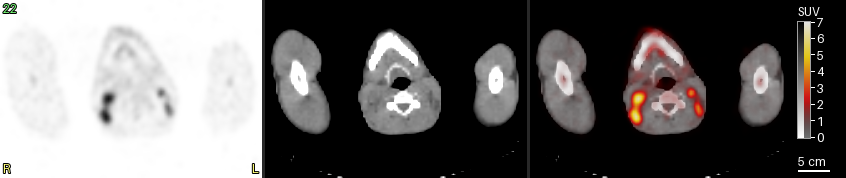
Axial 18F-FDG PET/CT slices; each shows PET in inverted grey, CT and fused PET/CT.
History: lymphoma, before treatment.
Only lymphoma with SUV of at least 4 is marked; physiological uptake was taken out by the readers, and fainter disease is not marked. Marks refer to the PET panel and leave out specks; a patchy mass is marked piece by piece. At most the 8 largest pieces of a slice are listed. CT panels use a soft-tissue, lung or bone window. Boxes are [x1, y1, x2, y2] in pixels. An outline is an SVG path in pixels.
Slice 22, neck: tumour on the right, box [102, 108, 110, 123], SUVmax 6.5; on the right, box [105, 93, 112, 105], SUVmax 6.5.
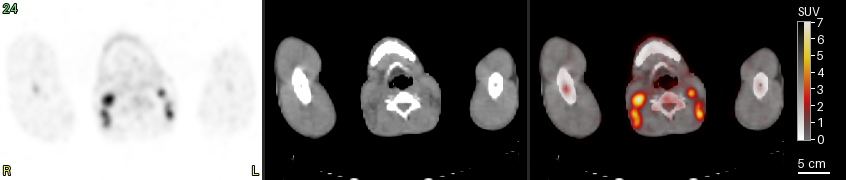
Slice 24, neck: tumour on the right, box [102, 95, 115, 105], SUVmax 7.1; on the right, box [102, 110, 107, 125], SUVmax 4.9; on the left, box [167, 110, 172, 118], SUVmax 5.6.
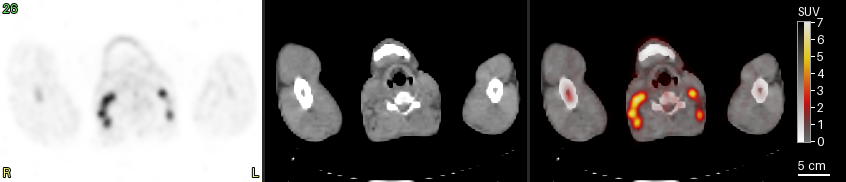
Slice 26, neck: tumour on the right, outline M108 95L102 98L100 117L105 116L107 104L115 99L114 95Z, SUVmax 6.4; on the right, box [105, 120, 110, 125], SUVmax 5.1; on the left, box [160, 90, 165, 97], SUVmax 5.7.
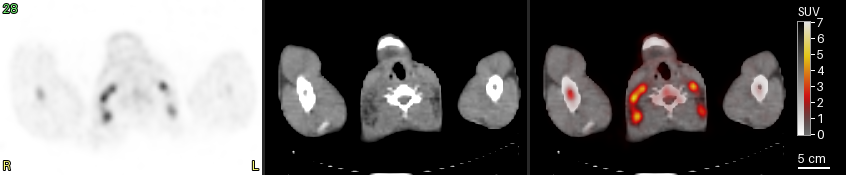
Slice 28, neck: tumour on the right, box [102, 93, 107, 102], SUVmax 5.5; on the right, box [105, 115, 110, 120], SUVmax 4.6; on the right, box [110, 87, 115, 92], SUVmax 4.4.
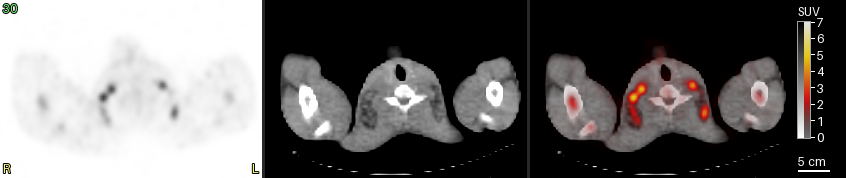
Slice 30, neck: tumour on the right, box [100, 95, 107, 100], SUVmax 5.1; on the right, box [110, 88, 114, 92], SUVmax 5.0.
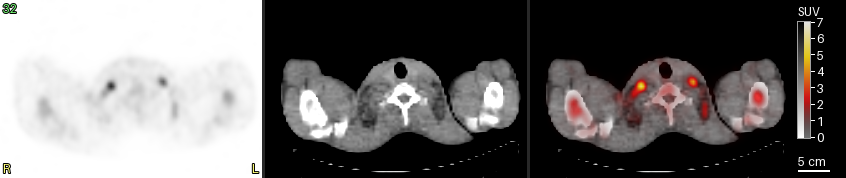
Slice 32, lower neck and thoracic inlet: tumour on the right, box [107, 83, 115, 90], SUVmax 5.9.
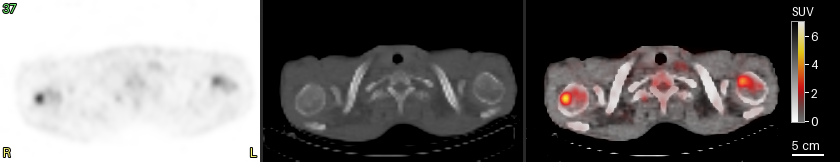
Slice 37, lower neck and thoracic inlet: tumour in bone, on the right, box [37, 95, 43, 102], SUVmax 5.4.
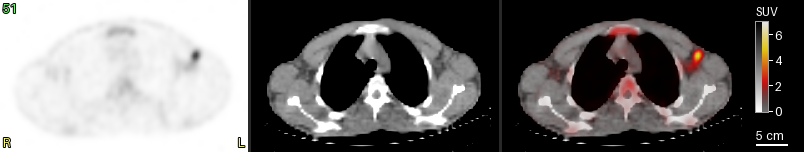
Slice 51, chest: tumour in the axilla, on the left, box [193, 52, 198, 60], SUVmax 5.2.
These slices show tumour from the neck to the chest, on both sides; the highest SUV on them is 7.1.
Histology: Hodgkin lymphoma.